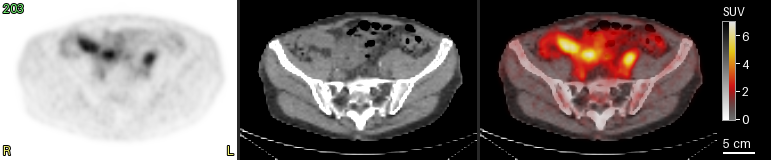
FDG PET/CT cross-sections from the top down: PET, CT and both together.
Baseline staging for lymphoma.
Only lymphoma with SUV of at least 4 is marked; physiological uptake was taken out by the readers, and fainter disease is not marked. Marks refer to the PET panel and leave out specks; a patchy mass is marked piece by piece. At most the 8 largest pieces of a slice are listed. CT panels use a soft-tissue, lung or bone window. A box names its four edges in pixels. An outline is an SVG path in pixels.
Slice 203, pelvis:
- On the right, outline M78 39L80 48L85 53L99 55L106 62L116 59L122 51L108 48L102 52L97 43L89 39Z, SUVmax 6.8
- On the left, box left=144, top=53, right=155, bottom=66, SUVmax 6.2
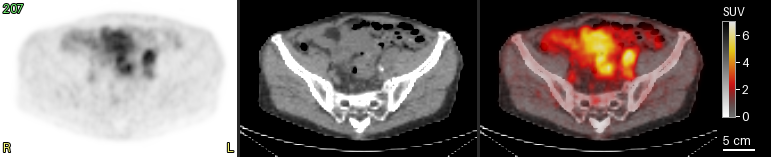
Slice 207, pelvis:
- Near the midline, outline M103 30L105 52H112L116 56V68L123 75H130L132 64L128 63V53L134 48L132 39L121 30L108 34L107 30Z, SUVmax 6.5
- On the left, box left=144, top=50, right=155, bottom=66, SUVmax 6.5
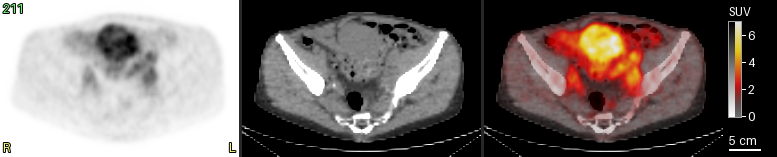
Slice 211, pelvis:
- On both sides of the midline, outline M107 25L102 28L101 32H98L96 48L105 56L107 61L118 64L120 61L121 64L129 57H134L138 52H141L137 37L132 32L124 27Z, SUVmax 7.7
- On the left, box left=134, top=64, right=141, bottom=71, SUVmax 4.7
- On the left, box left=146, top=53, right=153, bottom=61, SUVmax 4.8
- On the left, box left=146, top=68, right=155, bottom=82, SUVmax 4.7
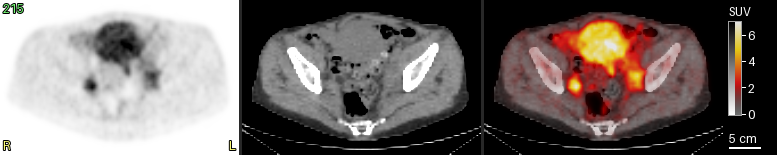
Slice 215, pelvis:
- On the right, box left=86, top=80, right=96, bottom=91, SUVmax 6.8
- On both sides of the midline, outline M114 23L105 25L96 34L93 47L106 62L119 64L129 75L130 67L127 64L131 59L141 57L143 41L139 40V37L127 23Z, SUVmax 7.6
- On the left, box left=146, top=71, right=157, bottom=87, SUVmax 5.7
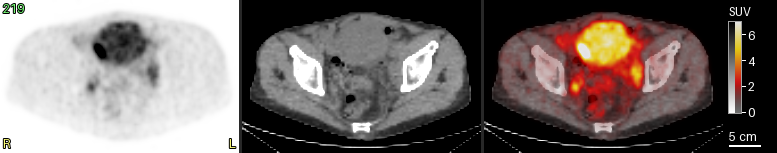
Slice 219, pelvis:
- On the right, box left=89, top=84, right=93, bottom=91, SUVmax 5.3
- On both sides of the midline, outline M112 23L96 39V43L105 52V59L114 64H129L146 52V47L150 41L141 35V30L136 23Z, SUVmax 7.8
- On the left, box left=148, top=66, right=157, bottom=82, SUVmax 5.2
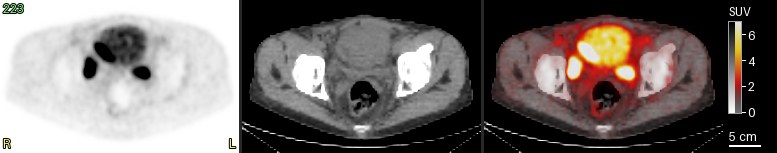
Slice 223, pelvis: tumour on both sides of the midline, outline M112 27L110 30H105L100 37V43L116 56L119 64L127 66L131 64L134 66L141 59L146 49L144 42L146 37L136 27Z, SUVmax 7.6.
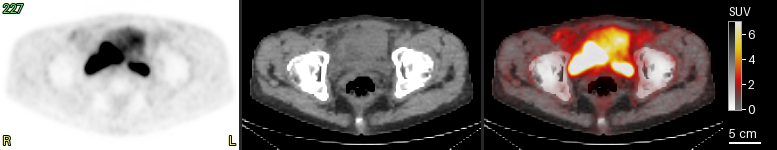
Slice 227, pelvis: tumour mainly on the left, crossing the midline, outline M125 30L119 32L120 35L112 41L107 42L123 56V59H132V54L135 50L138 55H142L145 42L143 34Z, SUVmax 9.1.
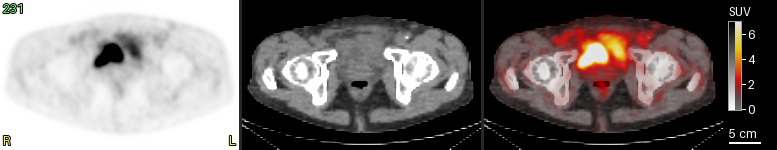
Slice 231, pelvis: tumour on the left, outline M119 36L118 40L123 45V50H126L135 59H141V50L134 39Z, SUVmax 6.3.
These slices show tumour at the level of the pelvis, on both sides; the highest SUV on them is 9.1.
Histology: follicular lymphoma.